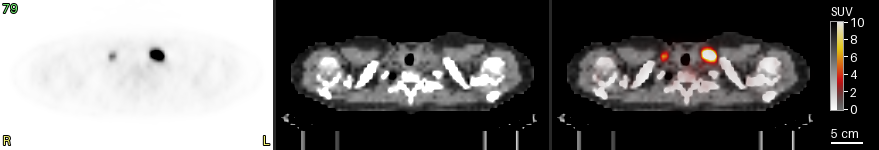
FDG PET/CT cross-sections from the top down: PET, CT and both together.
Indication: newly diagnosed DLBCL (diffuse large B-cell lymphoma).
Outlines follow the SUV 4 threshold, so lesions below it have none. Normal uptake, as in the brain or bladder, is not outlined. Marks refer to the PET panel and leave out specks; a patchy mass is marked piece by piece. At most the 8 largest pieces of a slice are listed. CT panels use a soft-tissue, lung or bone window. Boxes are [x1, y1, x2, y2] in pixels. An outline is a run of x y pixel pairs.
Slice 79, lower neck and thoracic inlet:
- On the right, box [109, 55, 116, 61], SUVmax 6.3
- On the left, box [150, 48, 164, 61], SUVmax 23.1
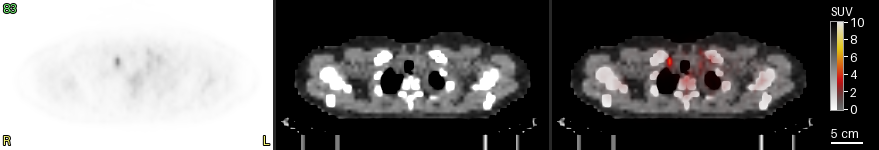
Slice 83, lower neck and thoracic inlet: tumour on the right, box [116, 58, 119, 65], SUVmax 4.9.
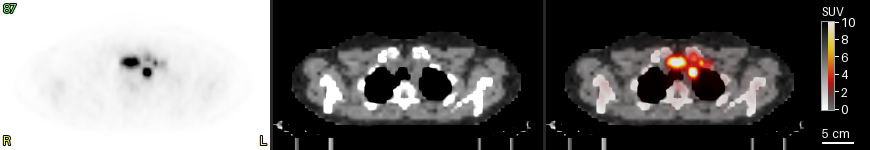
Slice 87, lower neck and thoracic inlet:
- Near the midline, box [120, 55, 140, 68], SUVmax 15.5
- On the left, box [144, 55, 150, 61], SUVmax 5.5
- On the left, outline 155 56 153 68 143 69 145 80 158 68 156 57, SUVmax 18.3
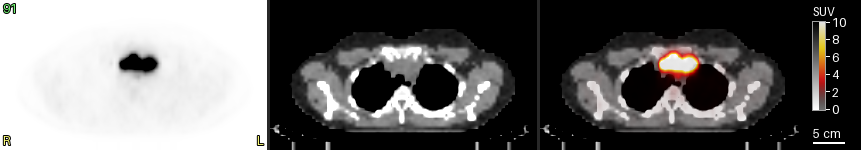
Slice 91, chest: tumour near the midline, outline 133 51 120 59 121 72 142 72 146 75 157 68 157 59 153 55 142 58, SUVmax 25.8.
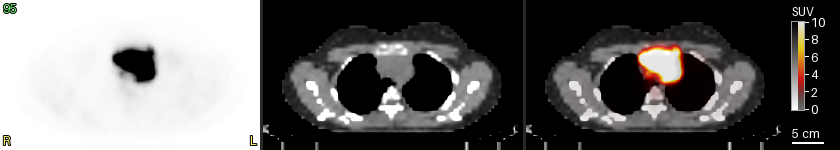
Slice 95, chest: tumour in the mediastinum, near the midline, outline 124 48 113 56 113 64 120 75 128 72 134 82 150 82 157 75 154 49, SUVmax 30.2.
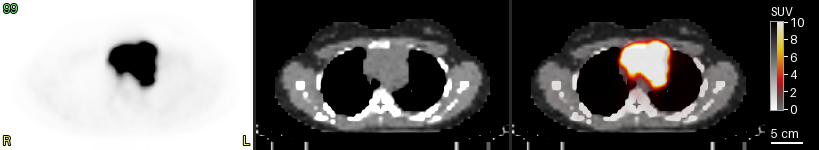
Slice 99, chest: tumour in the mediastinum, on both sides of the midline, outline 138 41 134 45 110 48 106 64 116 70 117 79 131 75 141 89 150 89 157 75 157 45, SUVmax 31.7.
On these slices: tumour from the thoracic inlet to the chest, mostly in the mediastinum, on both sides, SUVmax 31.7.